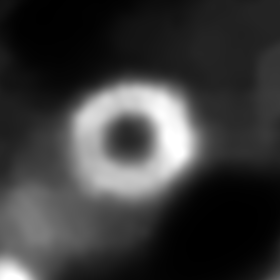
Myocardial perfusion SPECT with Tc-99m sestamibi.
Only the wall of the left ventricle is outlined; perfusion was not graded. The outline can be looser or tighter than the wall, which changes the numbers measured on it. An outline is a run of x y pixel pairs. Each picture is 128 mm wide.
On short-axis slices the anterior wall is at the top and the septum on the left; the apex points right on the vertical and up on the horizontal long axis.
Apical short-axis slice.
Wall outline 118 80 170 83 200 128 198 155 190 168 152 198 94 197 75 175 69 145 71 113 91 91; cavity 122 120 146 120 154 126 156 141 146 157 124 158 116 150 112 131 114 124.
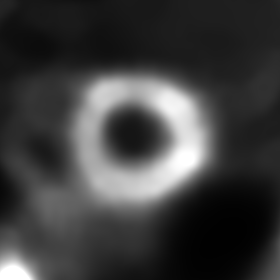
Short axis, mid-ventricle.
Wall outline 137 70 171 74 190 86 215 152 201 174 174 195 144 207 106 207 87 196 76 177 72 166 74 143 67 117 84 83 107 71; cavity 127 110 137 110 159 125 158 144 148 157 118 157 106 138 105 123.
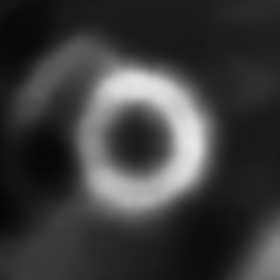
Basal short-axis slice.
Wall outline 116 60 134 60 177 72 200 96 213 127 212 145 189 190 141 216 123 215 113 207 94 204 82 177 87 161 77 125 87 108 85 94 101 70; cavity 131 110 146 111 169 142 169 151 157 166 128 167 103 153 103 142 110 130.
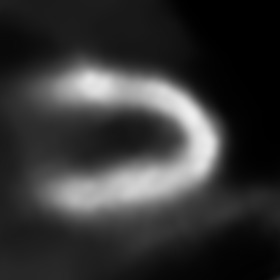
Vertical long-axis slice.
Wall outline 88 63 153 72 191 93 206 106 221 135 216 172 145 209 116 206 89 216 74 214 56 204 47 184 64 173 84 173 104 163 119 165 140 155 165 161 182 151 187 138 176 118 119 109 99 112 86 105 57 101 51 83.
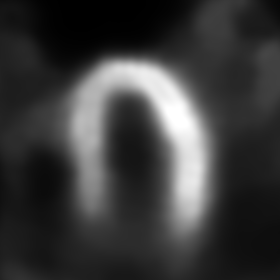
Horizontal long-axis slice.
Wall outline 122 57 151 58 171 66 199 103 198 114 210 132 209 144 215 154 214 172 213 185 205 197 204 219 190 233 169 211 165 162 160 154 161 127 156 119 156 105 145 94 119 97 112 104 104 138 106 167 101 191 89 197 77 181 78 170 68 140 70 94 100 63.
Volume of the experts' 3D outline of the wall: 169 mL.